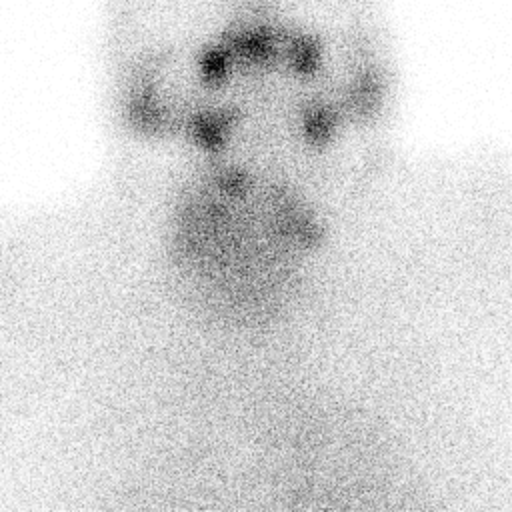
Anterior view.
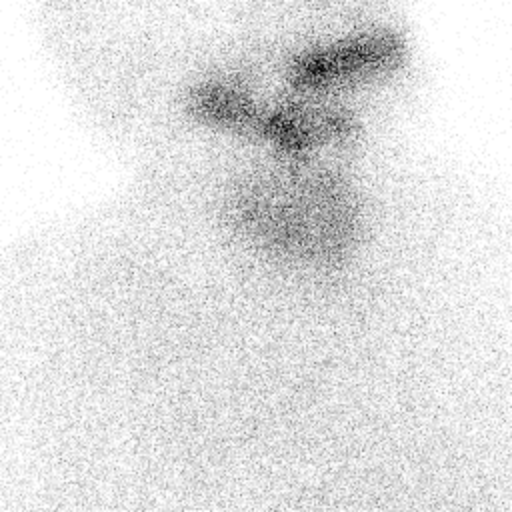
Right anterior oblique view.
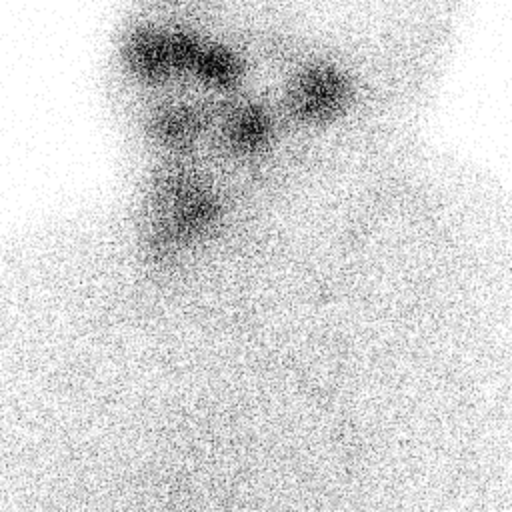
Left anterior oblique view.
Planar thyroid scintigraphy, 99mTc-pertechnetate.
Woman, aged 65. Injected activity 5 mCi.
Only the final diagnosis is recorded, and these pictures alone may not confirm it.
The study was read as follows: multinodular goiter.